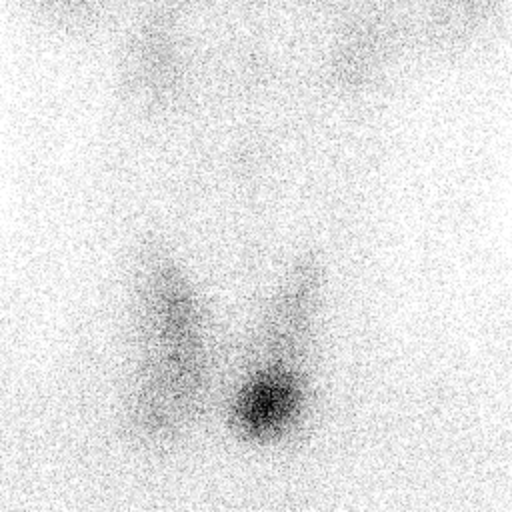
Anterior projection.
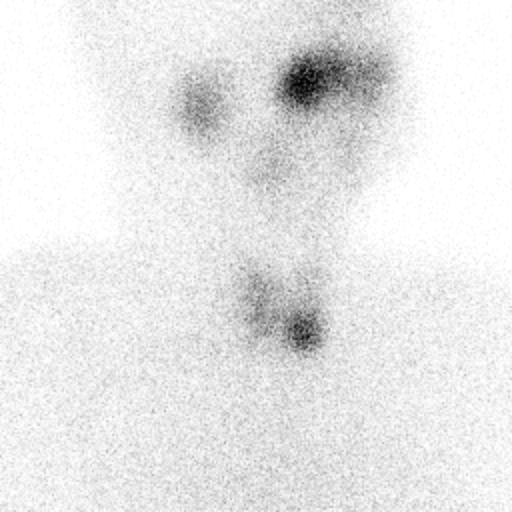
Right anterior oblique (RAO) projection.
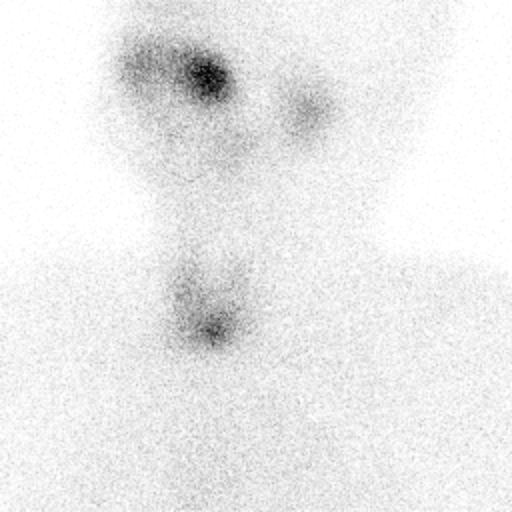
Left anterior oblique (LAO) projection.
Tc-99m pertechnetate thyroid scan.
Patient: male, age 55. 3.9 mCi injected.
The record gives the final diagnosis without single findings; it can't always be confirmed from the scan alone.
The study was read as follows: autonomous nodule.